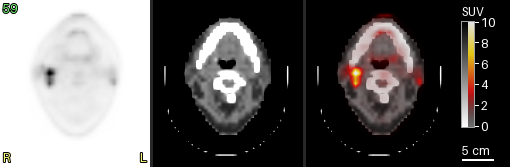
PET/CT with FDG, axial slices, top to bottom.
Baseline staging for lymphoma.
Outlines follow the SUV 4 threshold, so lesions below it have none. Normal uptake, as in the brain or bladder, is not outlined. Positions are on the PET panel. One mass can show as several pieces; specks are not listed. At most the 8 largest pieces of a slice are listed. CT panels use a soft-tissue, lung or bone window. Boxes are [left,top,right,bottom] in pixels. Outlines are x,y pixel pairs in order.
Slice 59, neck: tumour on the right, box [44,68,55,85], SUVmax 11.8.
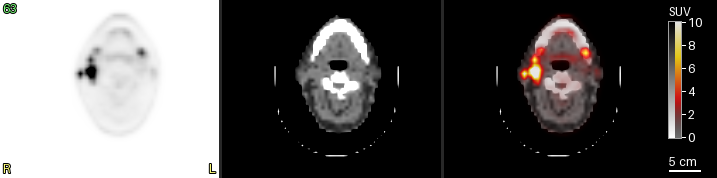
Slice 63, neck:
- On the right, outline [90,55,86,69,83,72,79,69,79,78,87,75,90,82,95,82,99,69,91,54], SUVmax 17.6
- On the left, box [137,48,147,58], SUVmax 8.2
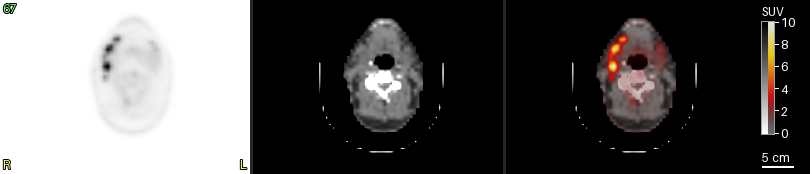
Slice 67, neck:
- On the right, box [103,44,113,58], SUVmax 9.6
- On the right, box [103,61,113,72], SUVmax 11.3
- On the right, box [113,38,120,41], SUVmax 6.9
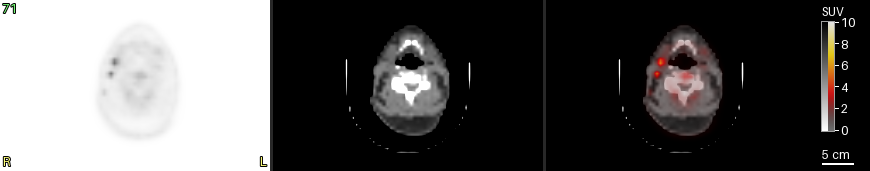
Slice 71, neck: tumour on the right, box [113,58,116,65], SUVmax 5.5.
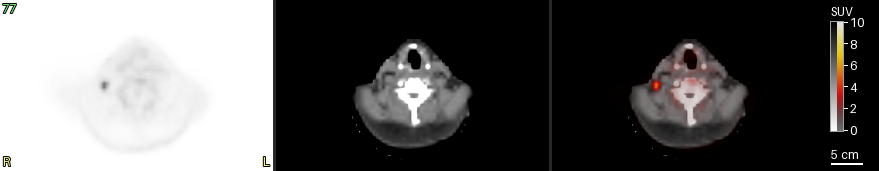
Slice 77, neck: tumour on the right, box [102,82,106,89], SUVmax 5.6.
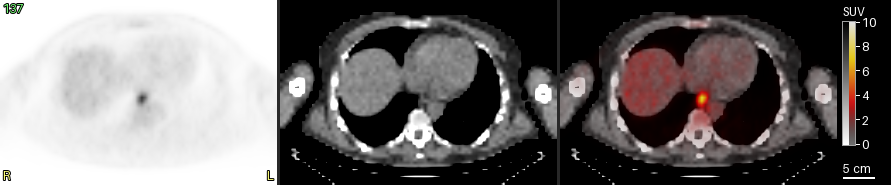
Slice 137, diaphragm: tumour near the midline, box [137,92,147,106], SUVmax 8.0.
These slices show tumour from the neck to the diaphragm, on both sides; the highest SUV on them is 17.6.
Histology: diffuse large B-cell lymphoma.